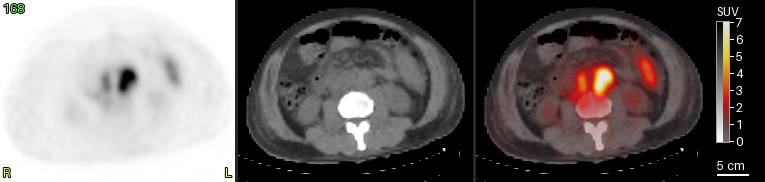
Axial 18F-FDG PET/CT slices; each shows PET in inverted grey, CT and fused PET/CT.
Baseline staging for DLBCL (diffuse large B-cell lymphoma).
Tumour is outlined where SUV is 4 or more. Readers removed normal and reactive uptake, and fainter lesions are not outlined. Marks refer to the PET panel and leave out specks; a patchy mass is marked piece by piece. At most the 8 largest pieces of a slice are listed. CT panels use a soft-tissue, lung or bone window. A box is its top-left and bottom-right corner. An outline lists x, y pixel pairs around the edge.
Slice 168, abdomen: tumour on the left, box (117, 67), (138, 92), SUVmax 8.7.
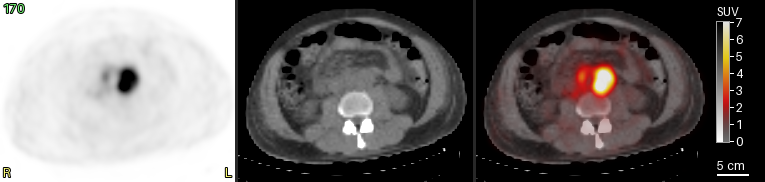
Slice 170, abdomen: tumour on the left, outline [123, 67, 120, 70, 117, 89, 127, 95, 138, 84, 138, 74, 132, 67], SUVmax 9.5.
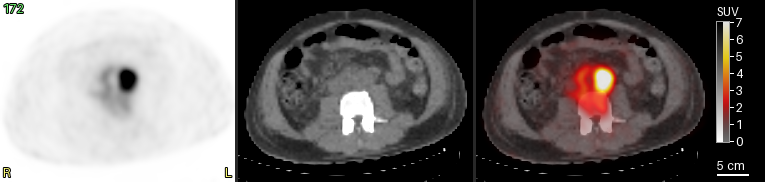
Slice 172, abdomen: tumour on the left, outline [123, 67, 117, 77, 120, 81, 120, 89, 123, 92, 132, 92, 138, 84, 138, 76, 132, 70], SUVmax 10.3.
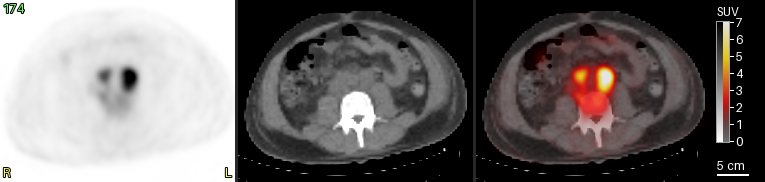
Slice 174, abdomen: tumour on the right, box (100, 72), (110, 80), SUVmax 5.0; on the left, box (122, 67), (138, 92), SUVmax 8.6.
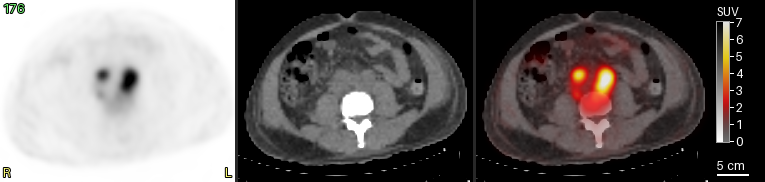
Slice 176, abdomen: tumour on the right, box (97, 70), (108, 80), SUVmax 5.8; on the left, box (120, 70), (138, 95), SUVmax 7.9.
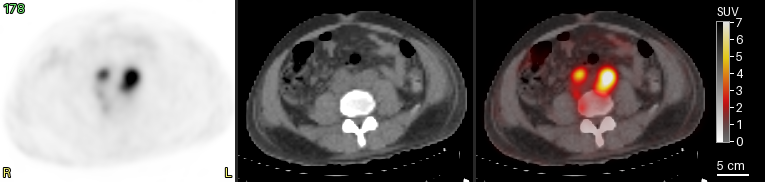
Slice 178, abdomen: tumour on the right, box (100, 70), (108, 80), SUVmax 5.2; on the left, box (122, 70), (140, 92), SUVmax 8.5.
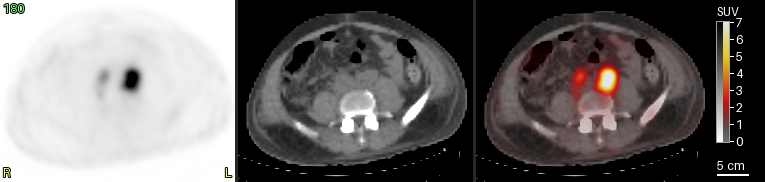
Slice 180, abdomen: tumour on the left, box (122, 70), (140, 90), SUVmax 8.7.
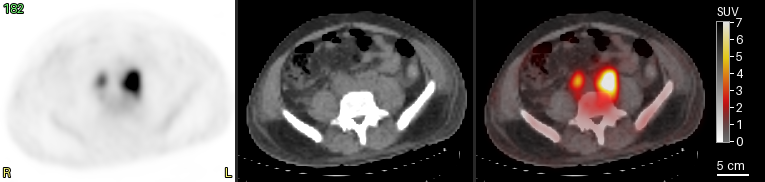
Slice 182, pelvis: tumour on the left, outline [130, 70, 122, 81, 122, 89, 133, 95, 139, 95, 140, 73, 137, 70], SUVmax 10.1.
On these slices: tumour from the abdomen to the pelvis, on both sides, SUVmax 10.3.